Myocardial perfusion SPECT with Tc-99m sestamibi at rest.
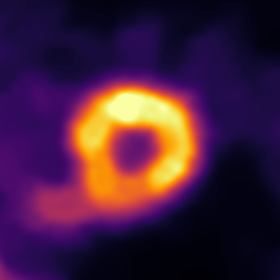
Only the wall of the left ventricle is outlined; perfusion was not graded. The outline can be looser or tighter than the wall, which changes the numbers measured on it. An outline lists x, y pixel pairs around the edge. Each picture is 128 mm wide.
On short-axis slices the anterior wall is at the top and the septum on the left; the apex points right on the vertical and up on the horizontal long axis.
Short axis, apical third.
Wall outline [130, 74, 148, 75, 189, 92, 206, 161, 177, 202, 166, 203, 144, 220, 114, 221, 98, 209, 93, 197, 83, 191, 72, 174, 58, 132, 74, 95, 112, 75]; cavity [150, 131, 156, 136, 158, 151, 147, 162, 135, 144].
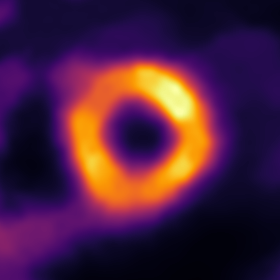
Mid-ventricular short-axis slice.
Wall outline [119, 54, 171, 56, 199, 74, 215, 104, 226, 141, 218, 163, 185, 199, 157, 218, 136, 219, 122, 227, 108, 220, 85, 218, 79, 212, 55, 109, 77, 74]; cavity [136, 110, 156, 121, 163, 130, 163, 142, 152, 154, 126, 154, 120, 147, 116, 122].
Mean counts as a share of the ventricle's peak: anterior wall 61%, lateral wall 60%, inferior wall 52% and septum 59%.
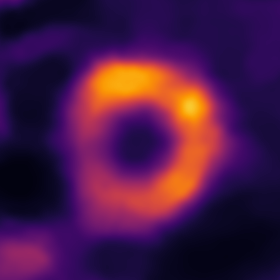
Basal short-axis slice.
Wall outline [150, 48, 169, 53, 178, 61, 197, 64, 217, 84, 227, 102, 233, 155, 203, 197, 152, 235, 106, 235, 86, 218, 63, 122, 68, 93, 76, 73, 94, 54, 137, 53]; cavity [129, 117, 147, 118, 165, 140, 163, 151, 146, 171, 123, 170, 110, 150, 118, 127].
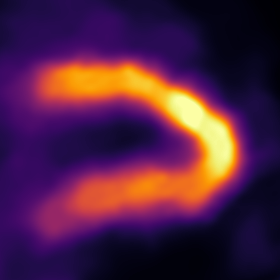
Vertical long-axis slice.
Wall outline [63, 48, 99, 54, 138, 53, 195, 82, 239, 116, 251, 152, 244, 179, 211, 210, 183, 220, 162, 217, 143, 223, 127, 219, 58, 242, 39, 236, 29, 206, 34, 196, 49, 190, 58, 179, 127, 156, 143, 160, 176, 152, 190, 159, 195, 152, 190, 137, 173, 139, 147, 115, 131, 110, 100, 118, 83, 114, 66, 120, 53, 116, 36, 118, 22, 112, 14, 84, 44, 54].
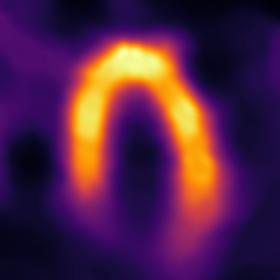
Horizontal long-axis slice.
Wall outline [155, 29, 172, 31, 181, 42, 186, 79, 220, 124, 224, 158, 236, 177, 231, 220, 216, 234, 203, 256, 177, 264, 169, 263, 160, 251, 169, 174, 164, 109, 151, 90, 140, 86, 135, 91, 138, 106, 126, 109, 118, 117, 117, 159, 110, 182, 114, 199, 99, 220, 81, 220, 62, 195, 63, 167, 56, 140, 59, 96, 67, 86, 62, 74, 64, 67, 104, 35, 115, 36, 123, 31, 145, 34].
Volume of the experts' 3D outline of the wall: 353 mL.